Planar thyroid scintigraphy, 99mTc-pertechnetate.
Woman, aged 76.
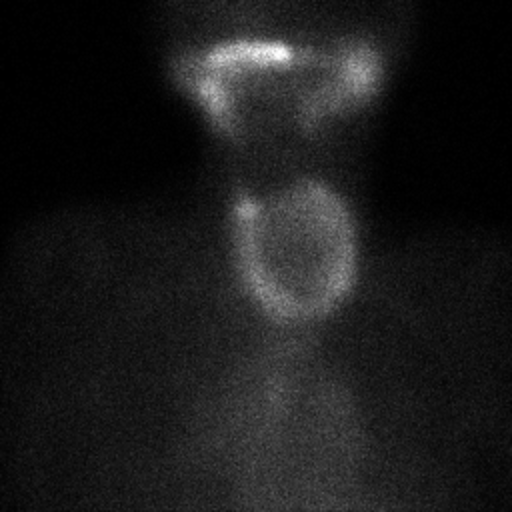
Anterior view.
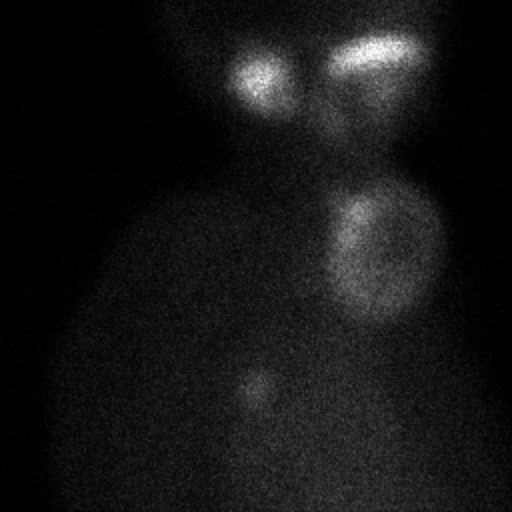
Right anterior oblique view.
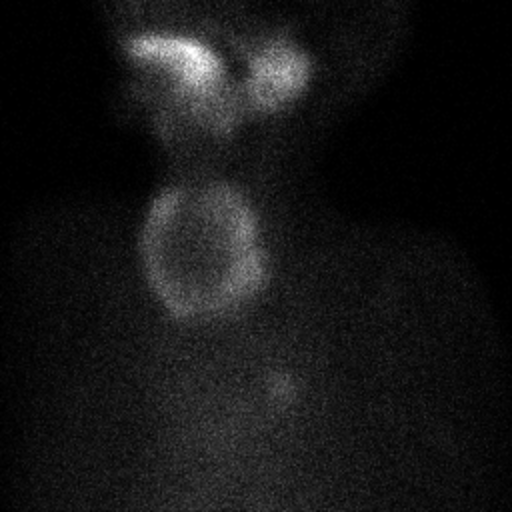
Left anterior oblique view.
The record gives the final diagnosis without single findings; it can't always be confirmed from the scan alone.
Diagnosis: deformed thyroid gland